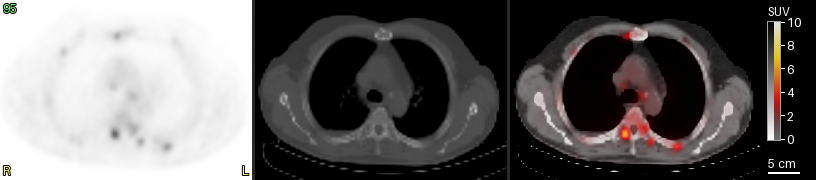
PET/CT with FDG, axial slices, top to bottom.
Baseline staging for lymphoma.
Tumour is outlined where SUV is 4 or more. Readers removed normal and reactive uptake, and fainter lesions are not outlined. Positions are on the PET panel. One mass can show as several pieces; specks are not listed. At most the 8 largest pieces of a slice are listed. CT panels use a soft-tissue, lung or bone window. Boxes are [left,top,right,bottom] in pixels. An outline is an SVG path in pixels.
Slice 95, chest: tumour in bone, on the right, box [112,130,117,138], SUVmax 6.1.
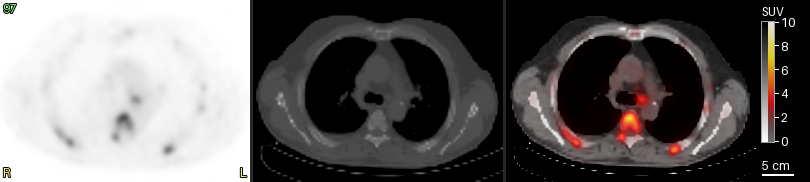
Slice 97, chest: tumour in bone, near the midline, outline M123 112L117 118V123L124 125L129 130L133 123L130 121V115Z, SUVmax 7.1; in bone, on the left, box [165,147,173,152], SUVmax 5.2.
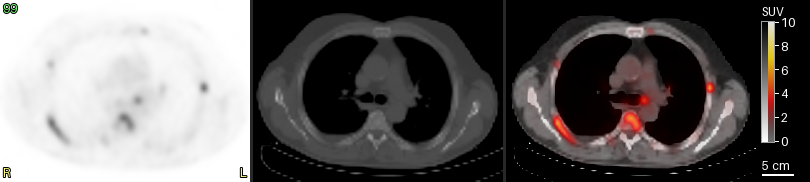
Slice 99, chest: tumour in bone, on the right, box [50,120,60,134], SUVmax 5.5; in bone, near the midline, box [120,115,133,127], SUVmax 5.5; in the axilla, on the left, box [202,85,207,90], SUVmax 5.5.
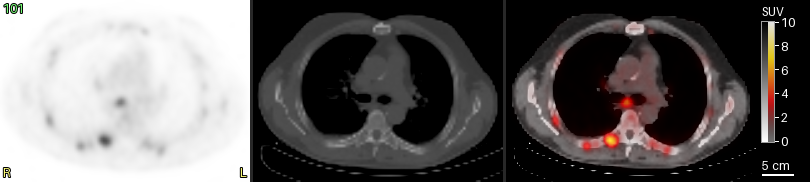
Slice 101, chest: tumour in bone, on the right, box [100,135,110,147], SUVmax 7.0; in the mediastinum, near the midline, box [117,100,125,105], SUVmax 5.0.
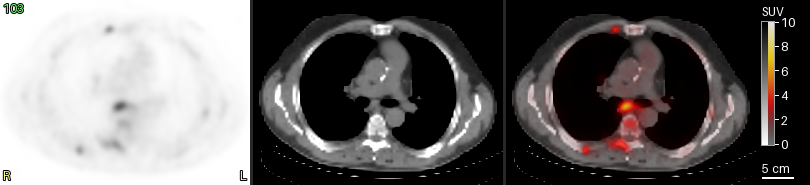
Slice 103, chest: tumour in the mediastinum, near the midline, box [115,102,127,110], SUVmax 6.6.
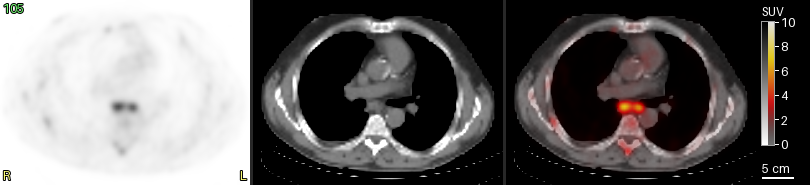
Slice 105, chest: tumour in the mediastinum, near the midline, box [112,102,138,113], SUVmax 7.0.
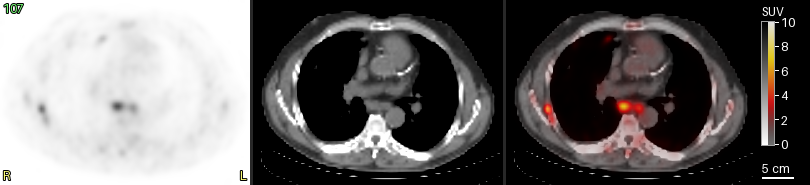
Slice 107, chest: tumour in bone, on the right, box [40,105,45,113], SUVmax 5.7; in the mediastinum, near the midline, box [112,102,123,110], SUVmax 6.9.
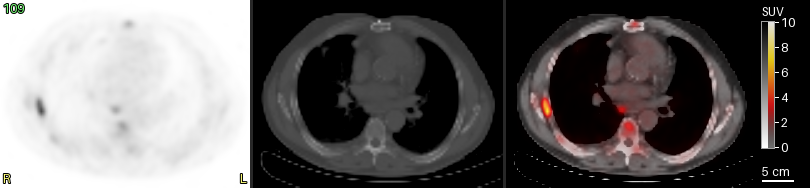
Slice 109, chest: tumour in bone, on the right, box [37,100,45,115], SUVmax 7.2.
On these slices: tumour at the level of the chest, in bone and the mediastinum, on both sides, SUVmax 7.2.
Histology: DLBCL (diffuse large B-cell lymphoma).